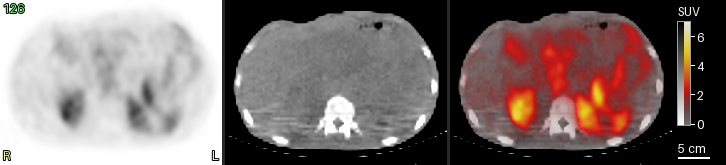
FDG PET/CT cross-sections from the top down: PET, CT and both together.
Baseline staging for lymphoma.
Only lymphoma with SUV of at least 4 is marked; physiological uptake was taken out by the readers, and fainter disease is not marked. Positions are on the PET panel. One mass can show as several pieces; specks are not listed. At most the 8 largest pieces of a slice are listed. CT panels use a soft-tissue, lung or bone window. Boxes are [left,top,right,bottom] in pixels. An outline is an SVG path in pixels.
Slice 126, abdomen:
- On the right, box [62,100,80,120], SUVmax 5.8
- On the left, box [130,102,142,125], SUVmax 5.2
- On the left, box [142,85,152,105], SUVmax 5.2
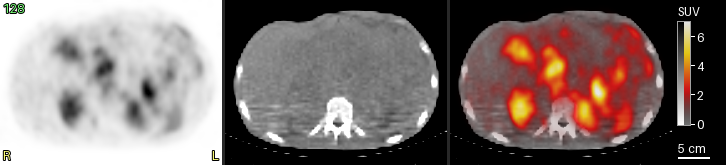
Slice 128, abdomen:
- On the right, box [62,42,77,58], SUVmax 5.0
- On the right, box [62,97,80,122], SUVmax 5.9
- On the right, box [95,58,115,78], SUVmax 6.1
- On the left, box [130,102,140,120], SUVmax 5.6
- On the left, box [142,80,155,103], SUVmax 7.3
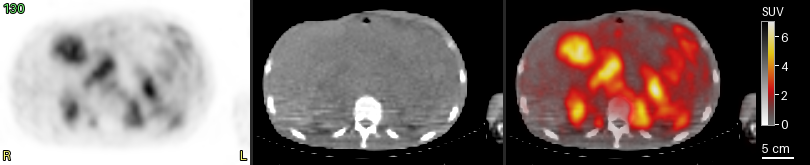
Slice 130, abdomen:
- On the right, outline M69 37L55 48V52L69 63H81L85 59L83 44Z, SUVmax 6.4
- On the right, box [67,102,78,120], SUVmax 5.5
- On the right, outline M106 56L96 70L92 71V76L87 81L88 86L94 80H104L113 71L115 63Z, SUVmax 6.1
- On the left, box [130,102,143,125], SUVmax 5.1
- On the left, box [142,78,158,100], SUVmax 6.9
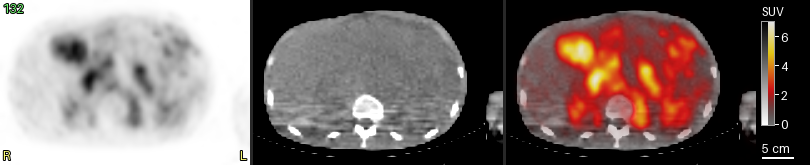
Slice 132, abdomen:
- On the right, outline M72 40L59 42L55 46V52L69 63L82 65L88 59V49L84 42Z, SUVmax 6.6
- On the right, outline M109 57L99 67H91L85 73L82 86L89 93L97 80L103 79V71L114 64Z, SUVmax 6.8
- On the left, box [132,100,138,125], SUVmax 4.5
- On the left, outline M136 65L137 81L150 93L152 88L145 78V68L142 65Z, SUVmax 5.9
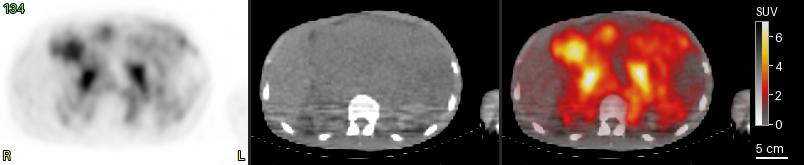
Slice 134, abdomen:
- On the right, outline M68 40L64 45H58L53 52L59 53L63 60L77 63L83 69L78 87L81 93H89L98 79L100 70L97 65H87L83 61L85 45L83 43Z, SUVmax 7.6
- Near the midline, box [103,30,110,37], SUVmax 4.3
- On the left, outline M128 65L130 79L144 95L148 92V83L145 81V65Z, SUVmax 7.2
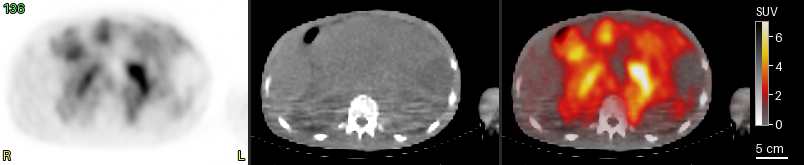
Slice 136, abdomen:
- On the right, box [65,45,83,60], SUVmax 5.2
- On the right, outline M93 64L80 78L77 96H85L95 74L101 69Z, SUVmax 6.2
- On the right, box [98,27,110,43], SUVmax 5.1
- On the left, outline M129 62L128 77L138 87L135 104L140 105L150 95L153 83L148 79V71L142 62Z, SUVmax 8.3
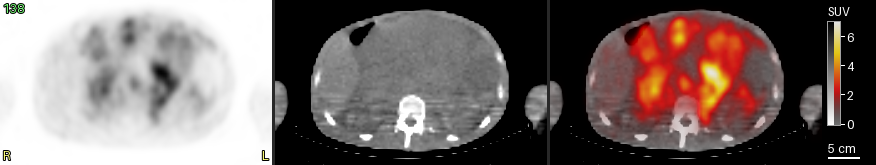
Slice 138, abdomen:
- On the right, box [100,77,110,95], SUVmax 4.8
- Near the midline, box [125,32,135,43], SUVmax 5.0
- Near the midline, box [127,22,132,28], SUVmax 4.5
- On the left, outline M156 62L152 66V74L160 85L165 87L163 95H158L156 87L155 88L157 97L155 107L161 108L177 87V78L167 65Z, SUVmax 6.9
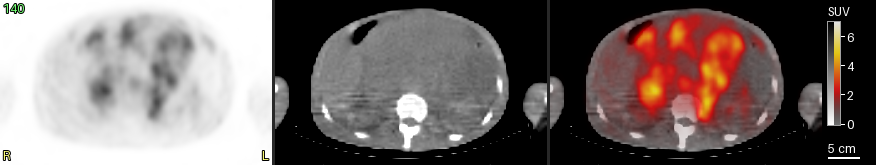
Slice 140, abdomen:
- On the right, box [95,82,110,98], SUVmax 5.1
- On the right, box [122,28,132,40], SUVmax 4.5
- On the left, box [152,65,162,78], SUVmax 4.7
- On the left, outline M155 88V98L152 101L155 106L152 108L153 115L160 109L162 101L156 87Z, SUVmax 5.0
- On the left, box [167,75,175,85], SUVmax 4.7
On these slices: tumour at the level of the abdomen, on both sides, SUVmax 8.3.
Histology: Hodgkin lymphoma.